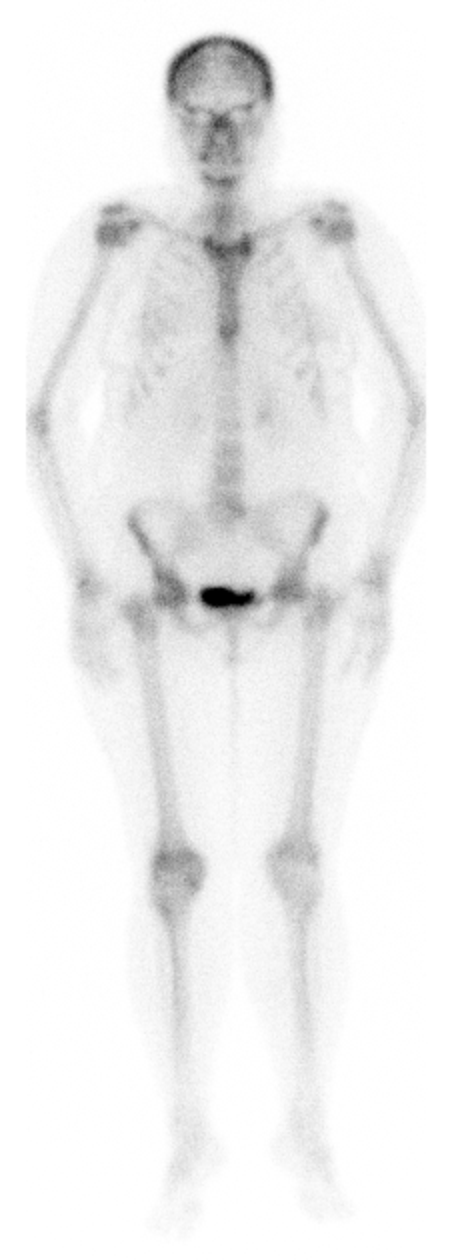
Anterior view.
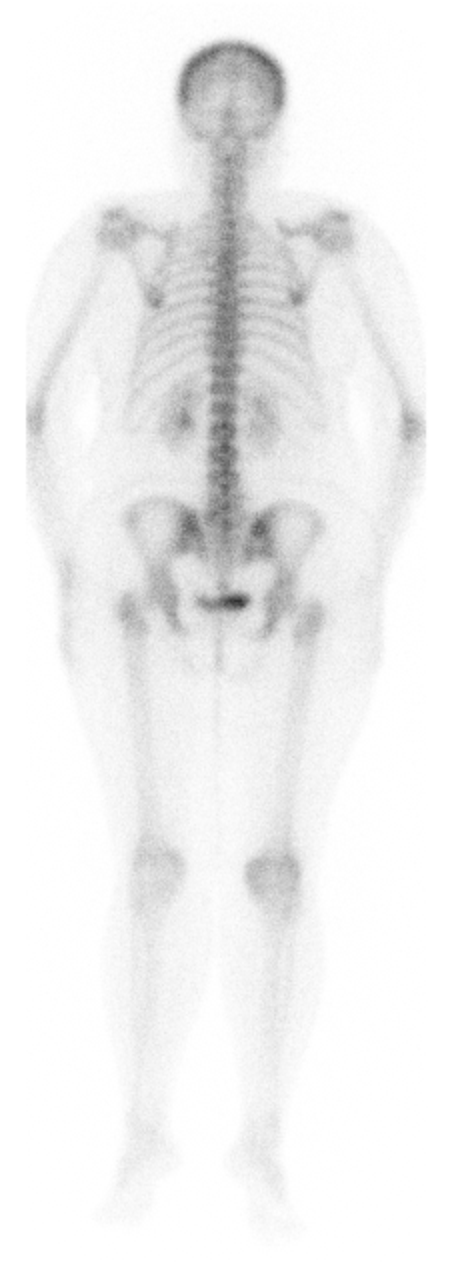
Posterior view.
Bone scintigraphy of the whole body.
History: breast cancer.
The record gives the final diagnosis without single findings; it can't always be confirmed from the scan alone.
Diagnosis: no bone metastases.